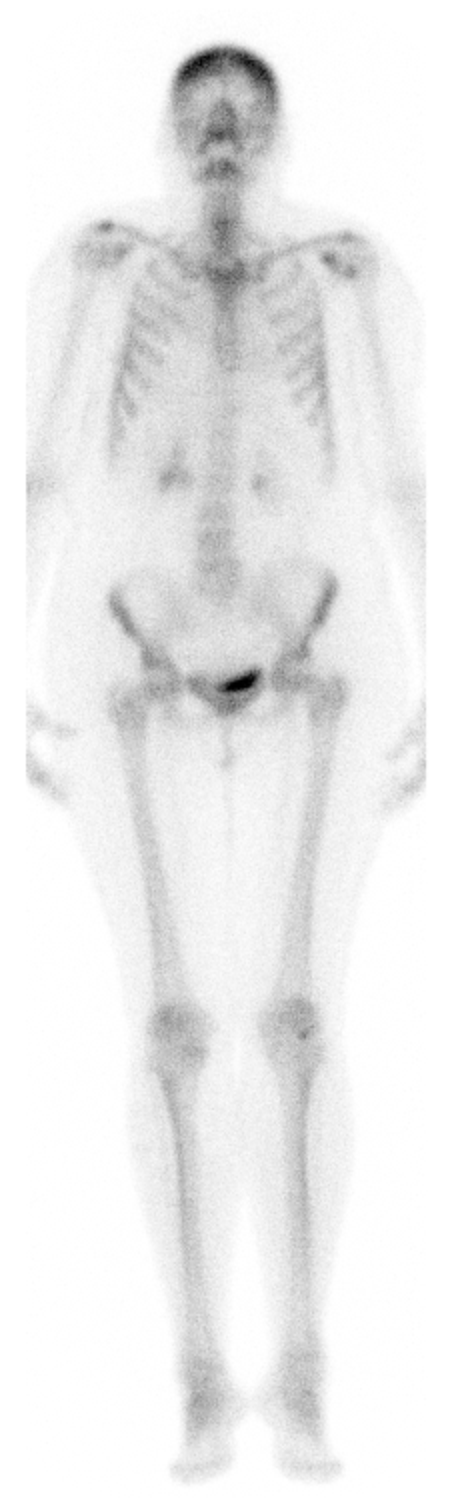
Anterior projection.
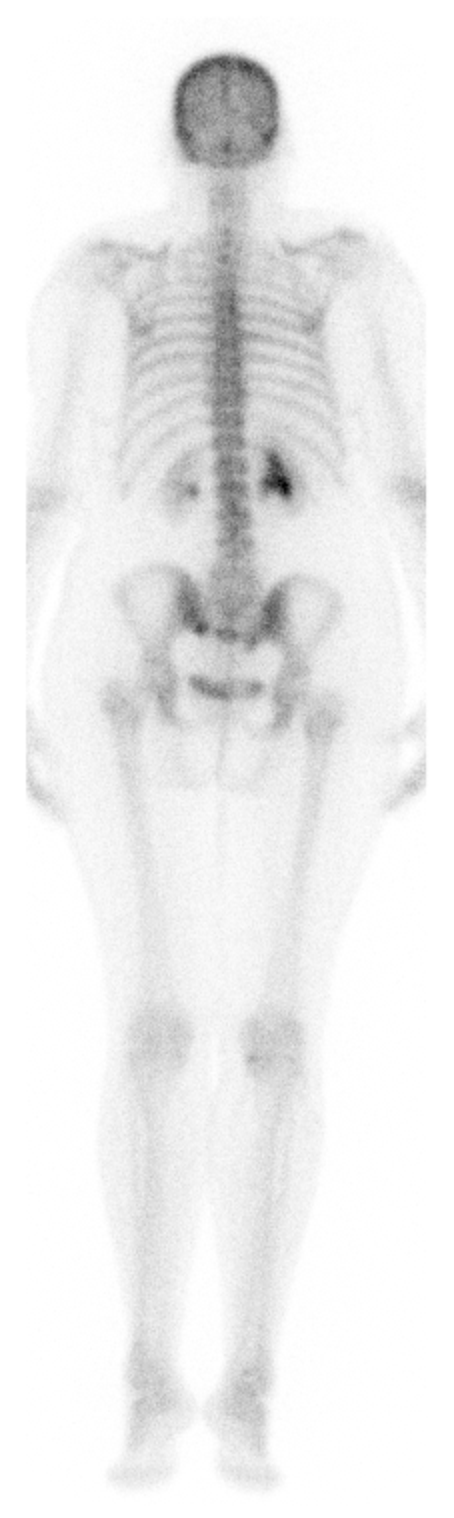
Posterior projection.
Bone scintigraphy of the whole body.
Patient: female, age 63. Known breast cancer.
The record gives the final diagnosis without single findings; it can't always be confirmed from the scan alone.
{"views": ["anterior", "posterior"], "diagnosis": "no bone metastases"}